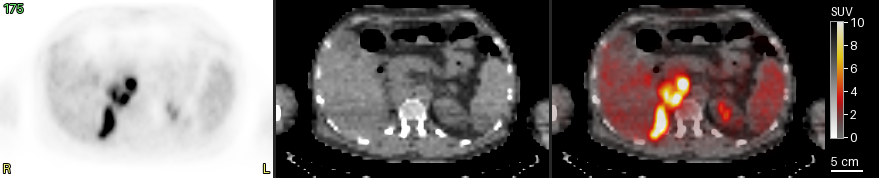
PET/CT with FDG, axial slices, top to bottom.
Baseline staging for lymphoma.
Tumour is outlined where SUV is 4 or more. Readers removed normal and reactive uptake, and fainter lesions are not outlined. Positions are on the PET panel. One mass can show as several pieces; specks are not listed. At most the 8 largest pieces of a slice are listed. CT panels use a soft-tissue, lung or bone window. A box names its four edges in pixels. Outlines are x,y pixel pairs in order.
Slice 175, abdomen: tumour on the right, outline [124,75,121,84,114,82,106,90,112,101,102,111,102,129,95,134,100,141,116,129,116,111,121,110,137,91,137,80,132,75], SUVmax 18.1.
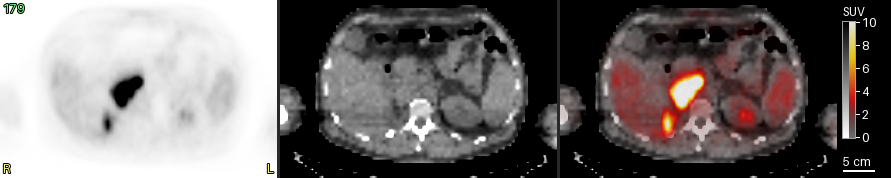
Slice 179, abdomen: tumour on the right, box left=103, top=113, right=116, bottom=134, SUVmax 11.3; on the right, outline [139,72,124,75,113,83,109,94,118,110,125,110,144,88,144,77], SUVmax 22.3.
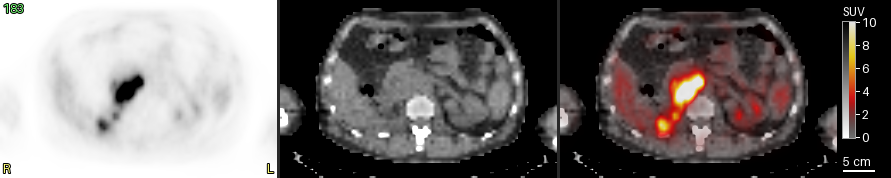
Slice 183, abdomen: tumour on the right, outline [100,116,95,126,103,135,114,124], SUVmax 9.3; on the right, outline [134,72,128,79,118,82,114,78,110,86,116,107,113,110,114,120,119,120,120,111,144,88,144,77], SUVmax 16.8.
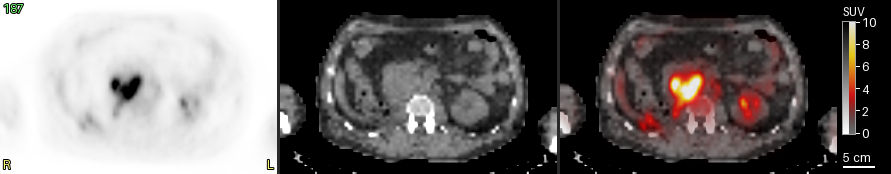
Slice 187, abdomen: tumour on the right, outline [114,75,109,80,109,87,116,97,118,110,126,102,133,102,144,84,144,77,131,75,124,82], SUVmax 15.5.
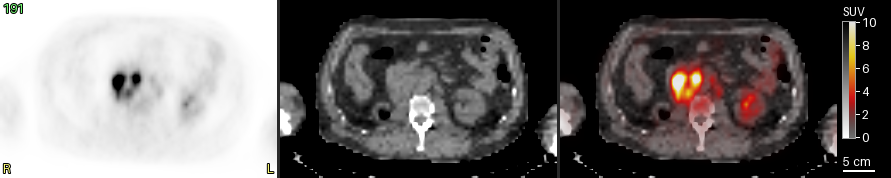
Slice 191, abdomen: tumour on the right, outline [117,72,113,76,116,101,133,99,140,88,140,73,130,73,130,87,128,89,126,72], SUVmax 21.0.
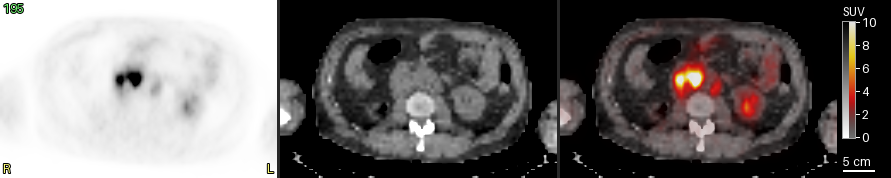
Slice 195, abdomen: tumour on the right, outline [128,65,124,72,116,73,113,81,121,92,125,82,136,89,144,81,144,73,139,68], SUVmax 17.1.
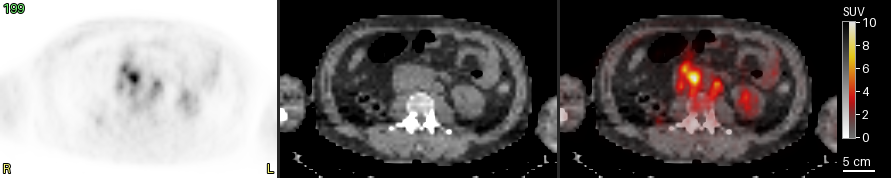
Slice 199, abdomen: tumour near the midline, outline [124,65,120,71,133,87,130,97,131,97,140,85,140,73], SUVmax 10.5; on the right, box left=120, top=82, right=123, bottom=89, SUVmax 4.7.
These slices show tumour at the level of the abdomen; the highest SUV on them is 22.3.
Tissue diagnosis: diffuse large B-cell lymphoma.